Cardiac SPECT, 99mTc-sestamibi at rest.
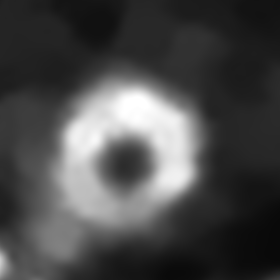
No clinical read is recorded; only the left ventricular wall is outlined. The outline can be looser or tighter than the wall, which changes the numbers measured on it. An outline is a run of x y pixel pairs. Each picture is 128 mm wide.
On short-axis slices the anterior wall is at the top and the septum on the left; the apex points right on the vertical and up on the horizontal long axis.
Apical short-axis slice.
Wall outline 112 67 137 68 147 76 164 78 198 102 206 116 209 146 201 159 203 186 164 225 82 225 71 214 69 203 58 195 59 170 47 157 51 144 48 133 58 124 69 101 85 91 93 77; cavity 120 154 141 158 131 178 114 168.
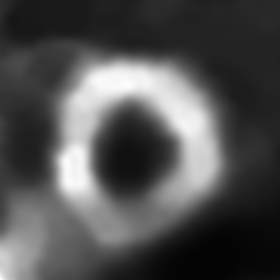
Mid-ventricular short-axis slice.
Wall outline 119 52 180 58 208 78 225 109 233 177 219 197 193 209 167 233 90 233 57 206 50 195 47 155 50 110 57 88 77 68; cavity 126 112 155 129 171 150 163 167 136 198 119 196 98 165 99 151 112 131 113 122.
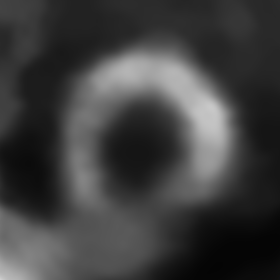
Basal short-axis slice.
Wall outline 142 38 180 40 195 62 224 84 226 96 237 107 237 167 216 188 188 205 156 204 153 194 169 177 181 148 162 103 137 100 119 113 100 141 106 184 124 201 123 218 115 223 105 216 80 215 64 203 58 181 58 166 65 157 61 112 69 97 69 87 99 58.
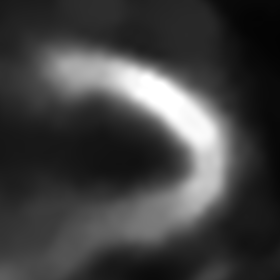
Vertical long-axis slice.
Wall outline 72 39 105 44 132 56 145 56 166 68 176 68 186 82 194 84 230 114 247 152 228 196 218 205 216 217 205 226 185 224 114 236 104 236 95 227 94 205 129 197 173 176 181 158 161 132 121 115 108 105 93 98 45 104 27 86 24 69 34 48.
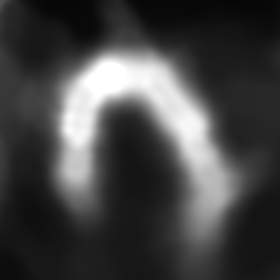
Horizontal long-axis slice.
Wall outline 120 30 142 37 174 59 218 111 218 137 240 165 244 188 228 217 222 242 195 266 185 260 185 249 174 233 178 186 166 161 167 146 135 109 120 110 106 124 101 207 94 215 78 216 47 179 50 133 43 116 52 99 48 81 71 60 88 57.
Volume of the experts' 3D outline of the wall: 352 mL.